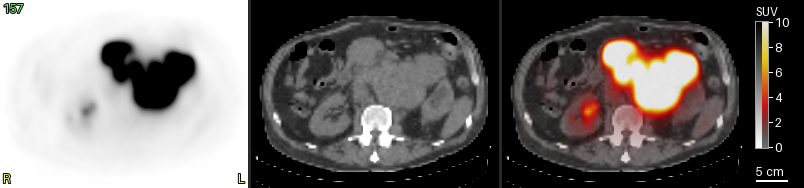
PET/CT with FDG, axial slices, top to bottom.
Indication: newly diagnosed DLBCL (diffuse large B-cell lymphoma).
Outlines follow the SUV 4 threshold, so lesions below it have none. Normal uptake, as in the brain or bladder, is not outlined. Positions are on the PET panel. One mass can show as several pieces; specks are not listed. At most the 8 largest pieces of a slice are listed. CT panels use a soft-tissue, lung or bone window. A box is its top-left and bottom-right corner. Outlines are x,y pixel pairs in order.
Slice 157, abdomen:
- On the right, box (83, 105), (95, 118), SUVmax 6.1
- On both sides of the midline, mainly on the left, outline [108,40,100,48,100,62,119,88,130,89,130,99,141,113,160,115,170,110,178,102,180,92,198,75,198,63,190,53,166,50,158,58,145,58,138,54,138,48,130,40], SUVmax 26.1
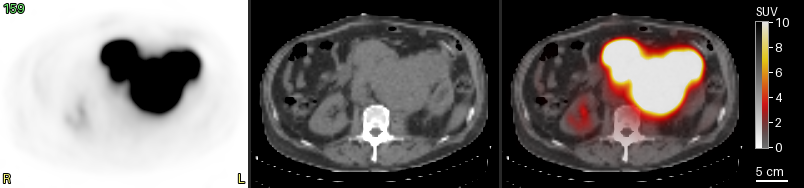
Slice 159, abdomen: tumour on both sides of the midline, mainly on the left, outline [115,38,108,40,100,48,100,64,108,75,108,82,125,94,125,99,141,115,165,118,170,115,180,105,185,92,200,80,203,61,195,50,168,48,161,53,147,53,135,40], SUVmax 25.7.
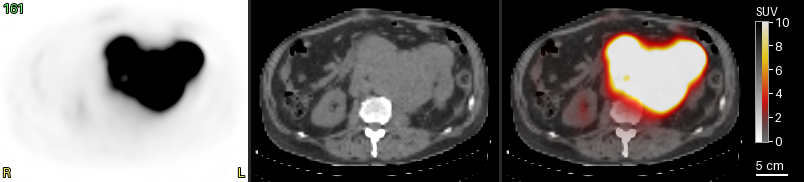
Slice 161, abdomen: tumour on both sides of the midline, mainly on the left, outline [116,34,102,48,105,84,114,95,131,102,149,116,170,112,206,67,206,53,192,40,176,36,166,44,144,44,132,34], SUVmax 26.3.
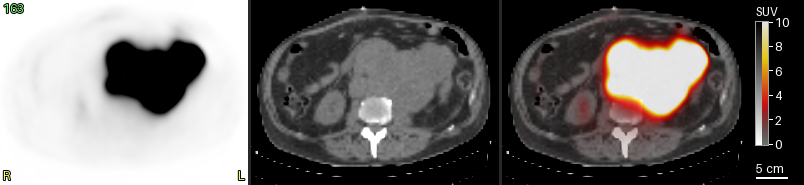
Slice 163, abdomen: tumour on both sides of the midline, mainly on the left, outline [121,37,108,45,103,55,103,92,111,100,136,105,152,118,170,115,203,74,208,62,205,53,200,45,182,37,174,37,166,45,139,45], SUVmax 26.8.
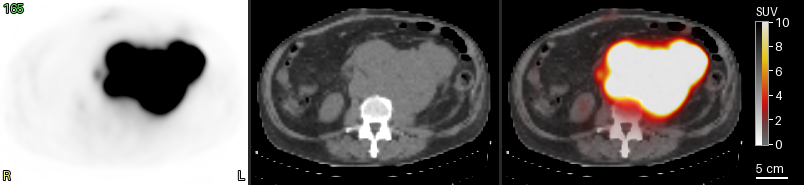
Slice 165, abdomen: tumour on both sides of the midline, mainly on the left, outline [177,37,164,45,147,45,130,40,114,42,103,55,103,68,95,71,103,95,114,103,132,103,149,118,167,118,174,113,188,91,203,77,208,61,197,45], SUVmax 25.6.
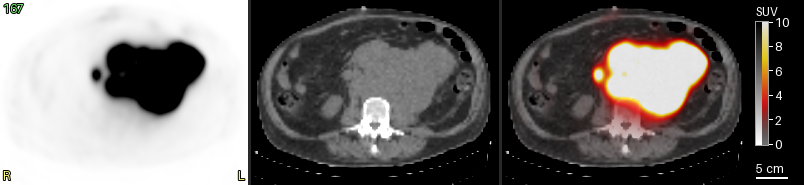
Slice 167, abdomen: tumour on both sides of the midline, mainly on the left, outline [121,40,108,48,102,67,94,67,90,71,93,82,103,87,105,97,114,103,131,105,152,118,172,115,205,72,205,55,195,45,182,40,171,40,164,45,137,45], SUVmax 26.2.
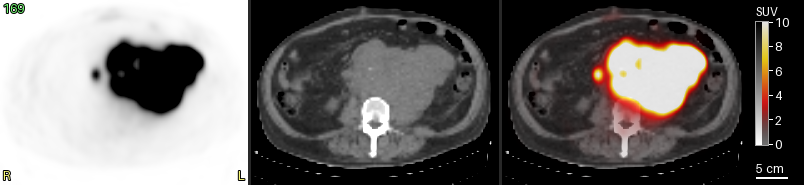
Slice 169, abdomen:
- On the right, box (90, 67), (103, 83), SUVmax 10.5
- On both sides of the midline, mainly on the left, outline [124,37,105,56,103,67,108,77,108,92,116,100,154,118,164,118,174,113,205,70,205,58,192,45,184,42,167,42,153,47], SUVmax 24.3
These slices show tumour at the level of the abdomen; the highest SUV on them is 26.8.